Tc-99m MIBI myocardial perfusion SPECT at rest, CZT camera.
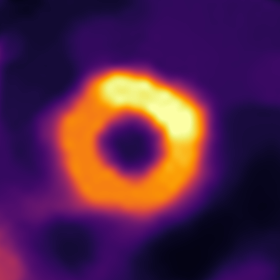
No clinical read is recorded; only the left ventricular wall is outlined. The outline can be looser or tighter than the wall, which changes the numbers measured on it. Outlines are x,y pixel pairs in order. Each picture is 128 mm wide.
On short-axis slices the anterior wall is at the top and the septum on the left; the apex points right on the vertical and up on the horizontal long axis.
Short axis, apical third.
Wall outline [123,67,154,70,165,78,176,79,213,111,217,162,199,190,180,209,168,211,159,219,113,220,99,211,77,210,50,152,46,127,64,102,80,91,91,72]; cavity [118,123,138,123,154,134,156,154,144,166,120,166,107,152,104,140,111,126].
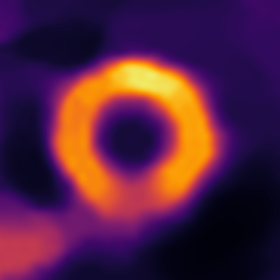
Short axis, mid-ventricle.
Wall outline [138,54,172,61,206,89,211,116,220,130,222,153,213,171,166,217,147,219,133,227,105,227,79,206,74,186,55,162,52,101,66,82,82,70,104,60,124,60]; cavity [124,104,147,106,159,117,166,136,161,154,138,174,109,163,96,144,103,117].
Mean counts as a share of the ventricle's peak: anterior wall 72%, lateral wall 65%, inferior wall 48% and septum 63%.
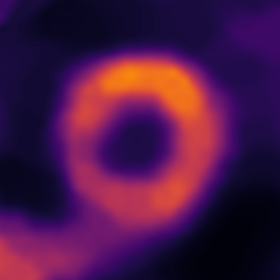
Short axis, basal third.
Wall outline [108,58,173,58,184,66,199,69,225,118,223,149,211,166,208,179,179,216,163,225,148,226,138,234,108,229,87,206,71,177,65,99,77,76]; cavity [134,103,142,103,158,113,172,133,167,162,146,181,131,181,122,174,105,172,95,160,99,136,119,112].
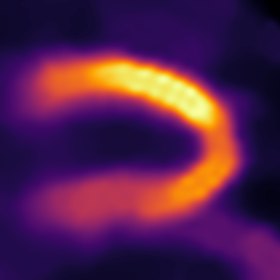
Vertical long-axis slice.
Wall outline [119,52,189,69,217,96,227,99,240,169,223,192,192,217,138,226,119,220,103,231,82,233,50,221,38,210,37,203,45,189,181,167,198,151,195,139,179,123,151,115,136,103,102,106,90,100,78,103,67,113,50,116,41,116,29,106,25,82,45,56,67,53,80,59].
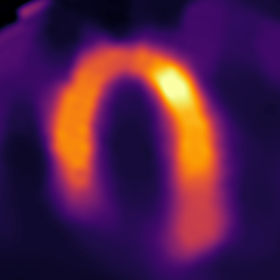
Horizontal long axis.
Wall outline [126,41,160,43,170,53,191,60,221,113,218,124,222,134,219,145,226,234,188,258,170,252,174,189,167,176,166,151,171,130,144,85,118,78,100,108,94,129,98,188,93,200,75,207,53,169,55,155,44,135,51,95,63,85,80,56,106,42].
Outlined in 3D, the left ventricular wall measures 303 mL.